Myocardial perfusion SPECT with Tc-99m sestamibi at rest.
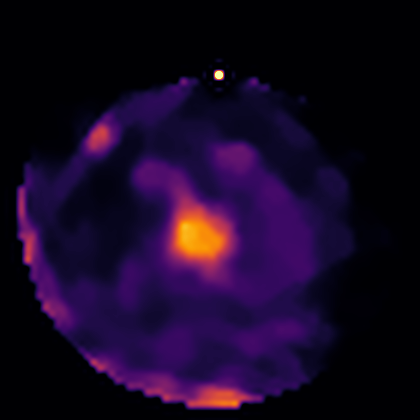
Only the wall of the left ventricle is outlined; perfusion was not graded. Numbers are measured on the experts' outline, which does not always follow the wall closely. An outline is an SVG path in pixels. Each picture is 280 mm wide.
The front of the chest is at the top and the patient's left on the right.
Transaxial slice 1 of 6, from the top down, 12 mm apart.
Wall outline M178 204L226 206L227 254L219 268L183 275L174 266L168 254V231L174 224V208Z.
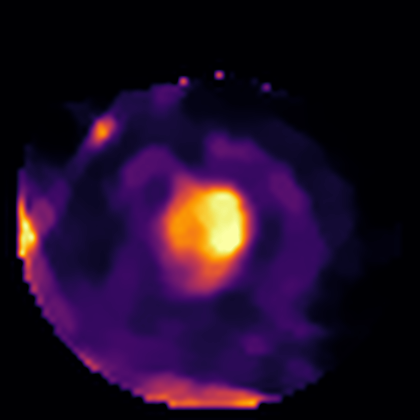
Slice 2.
Wall outline M189 180H224L251 201V236L245 243V254L218 287L182 286L179 272L168 265L167 254L150 247L151 224L161 219L163 206L171 203Z.
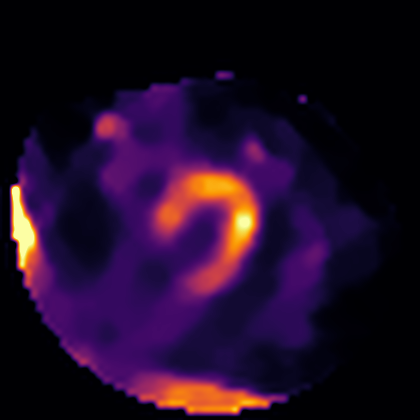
Slice 3.
Wall outline M184 168H224L231 174H241L257 201V242L243 269L212 293H189L182 283L194 265L212 258L222 248V231L228 224L226 210L218 203H201L186 212L185 224L176 233H154L150 229V213L166 197Z.
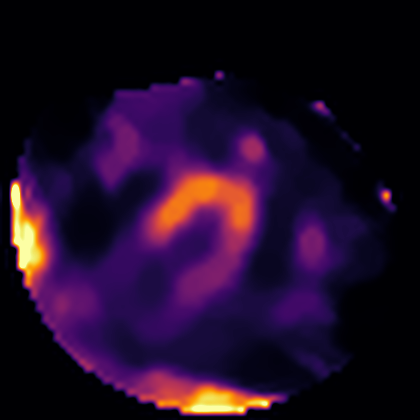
Slice 4.
Wall outline M184 168H224L231 174H241L257 195V236L238 267L230 270L212 293L188 292L186 279L209 261L212 252L228 236L225 210L214 205L195 209L160 243L150 236V213L178 185Z.
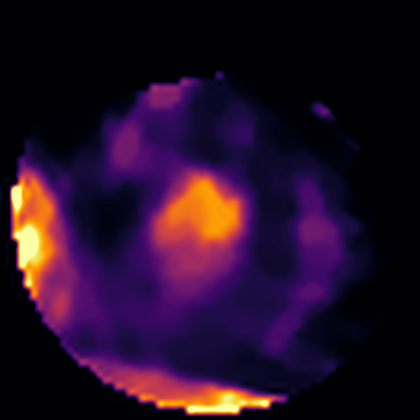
Slice 5.
Wall outline M195 174L224 180L243 198L245 236L237 251L217 270L207 292L184 293L162 266V250L150 241V225Z.
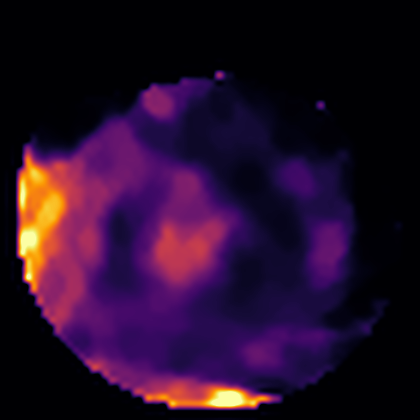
Slice 6.
Wall outline M189 210L214 212L215 253L204 260L195 280L182 287H171L161 272L151 267L150 249L164 228Z.
Outlined in 3D, the left ventricular wall measures 199 mL.